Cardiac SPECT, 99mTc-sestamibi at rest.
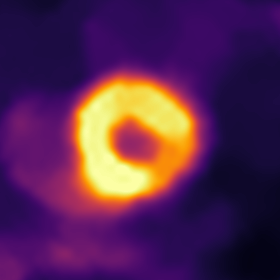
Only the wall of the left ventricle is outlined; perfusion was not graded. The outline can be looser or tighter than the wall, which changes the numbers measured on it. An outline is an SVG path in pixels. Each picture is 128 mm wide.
On short-axis slices the anterior wall is at the top and the septum on the left; the apex points right on the vertical and up on the horizontal long axis.
Apical short-axis slice.
Wall outline M105 74H145L162 79L176 87L202 123V144L194 165L162 194L139 204L125 205L113 213L82 192L79 175L72 165L73 107Z.
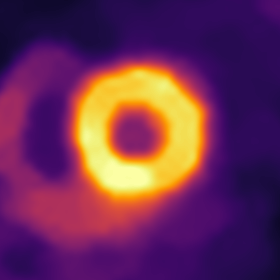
Short axis, mid-ventricle.
Wall outline M130 58L164 60L191 80L209 108L210 143L202 159L200 176L147 215H120L109 207L94 205L74 177L73 151L68 140L69 107L85 80L101 68L115 67Z; cavity M127 120H142L151 129L153 139L145 152L131 154L124 150L119 129Z.
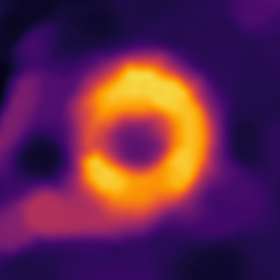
Basal short-axis slice.
Wall outline M115 61L171 62L197 80L216 127V143L205 178L189 199L153 217L109 216L79 186L75 100L90 79Z; cavity M122 122L146 123L161 144L160 153L145 164L127 163L115 150L116 128Z.
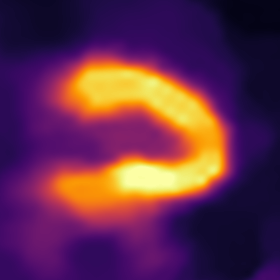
Vertical long-axis slice.
Wall outline M109 59H134L143 66L174 75L201 92L229 128L231 171L204 193L183 195L141 215L76 218L38 193L36 188L41 180L59 167L107 165L121 155L152 154L162 149L161 130L145 119L80 121L53 101V83L78 62Z.
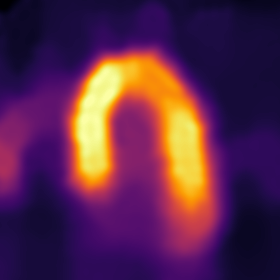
Horizontal long-axis slice.
Wall outline M150 49L158 51L177 69L182 85L199 101L208 123L209 157L216 167L217 208L212 226L193 244L183 241L169 227L155 178L153 131L129 107L122 106L115 113V140L123 163L115 189L104 199H87L68 180L66 116L73 94L88 75L89 64L97 57H118L127 50Z.
Outlined in 3D, the left ventricular wall measures 224 mL.